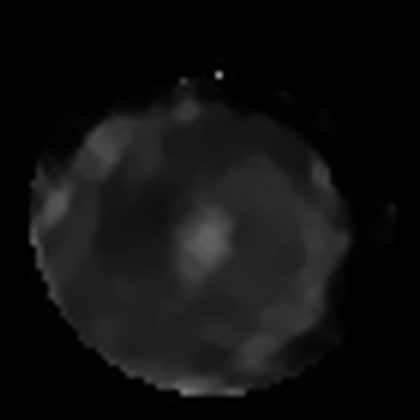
Myocardial perfusion SPECT with Tc-99m sestamibi.
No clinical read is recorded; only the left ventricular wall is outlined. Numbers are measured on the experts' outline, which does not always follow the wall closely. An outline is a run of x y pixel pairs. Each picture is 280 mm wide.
The front of the chest is at the top and the patient's left on the right.
Transaxial slice 1 of 9, from the top down, 12 mm apart.
Wall outline 195 210 218 210 227 219 227 253 206 269 194 268 180 248 186 236 186 219.
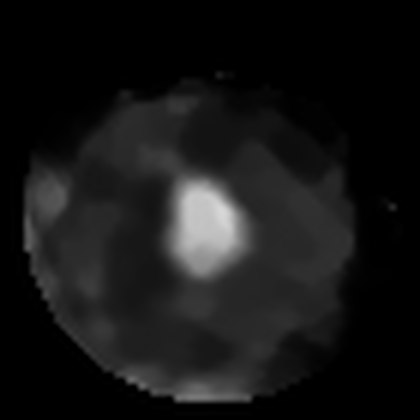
Slice 2.
Wall outline 189 168 206 168 233 182 251 213 251 248 224 275 195 275 182 268 168 248 168 201 174 194 174 178.
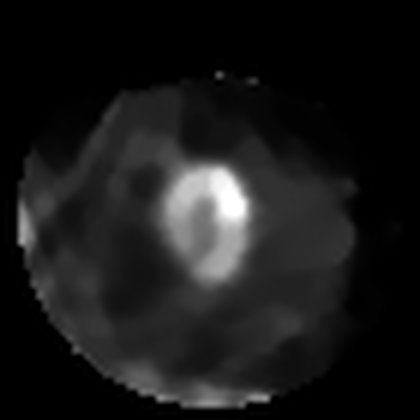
Slice 3.
Wall outline 177 156 224 156 257 183 257 230 251 237 251 254 238 279 224 287 207 287 194 275 190 264 169 249 168 237 156 218 156 195 168 176 168 165.
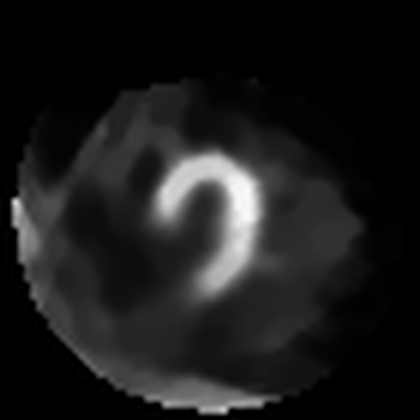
Slice 4.
Wall outline 201 144 218 144 254 162 269 177 269 224 263 231 263 260 212 299 198 297 192 290 192 279 216 248 215 188 204 187 191 201 184 219 170 227 162 225 150 212 150 201 164 168 183 150 194 150.
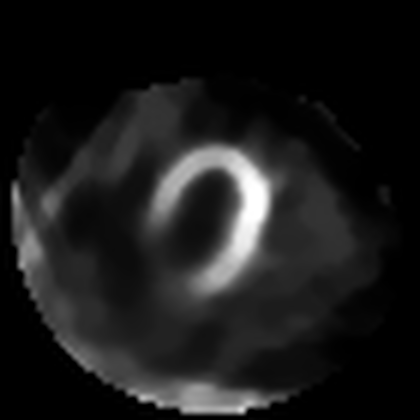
Slice 5.
Wall outline 201 138 236 138 257 152 281 177 281 194 275 201 275 218 269 225 263 254 224 293 194 292 192 273 220 245 228 230 228 213 234 206 232 180 220 169 207 173 187 192 171 220 154 221 150 217 150 195 162 171.
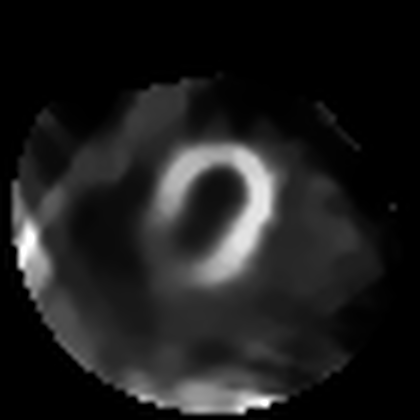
Slice 6.
Wall outline 201 138 248 138 263 146 281 171 281 212 275 219 275 230 263 243 255 263 224 287 201 287 187 279 186 267 203 255 206 246 240 206 246 189 238 174 230 167 207 173 197 183 179 219 160 221 156 217 156 183 168 159 183 144 194 144.
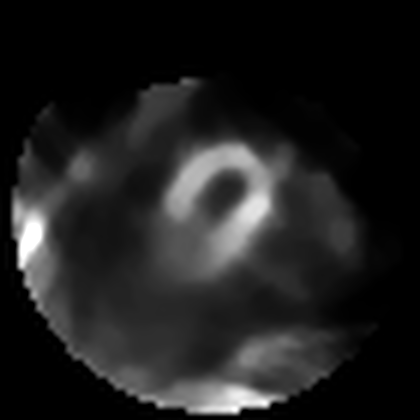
Slice 7.
Wall outline 207 138 248 138 281 165 281 212 275 224 258 236 245 261 218 275 201 275 194 269 192 249 198 237 188 227 174 225 162 212 162 189 174 165 192 146; cavity 225 174 236 174 243 184 237 197 214 215 210 211 212 187.
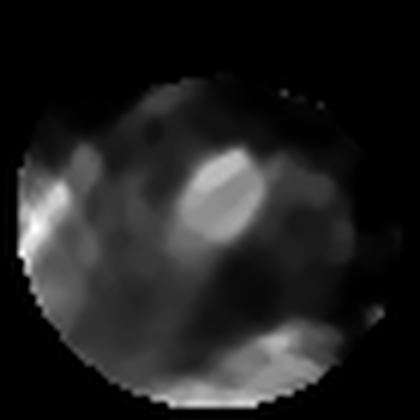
Slice 8.
Wall outline 231 144 242 144 267 168 269 200 245 237 189 257 168 242 168 219 174 212 180 183 198 158.
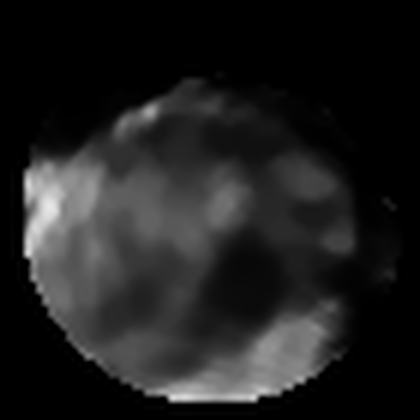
Slice 9.
Wall outline 225 180 239 184 239 212 224 227 213 227 204 218 204 207.
Outlined in 3D, the left ventricular wall measures 383 mL.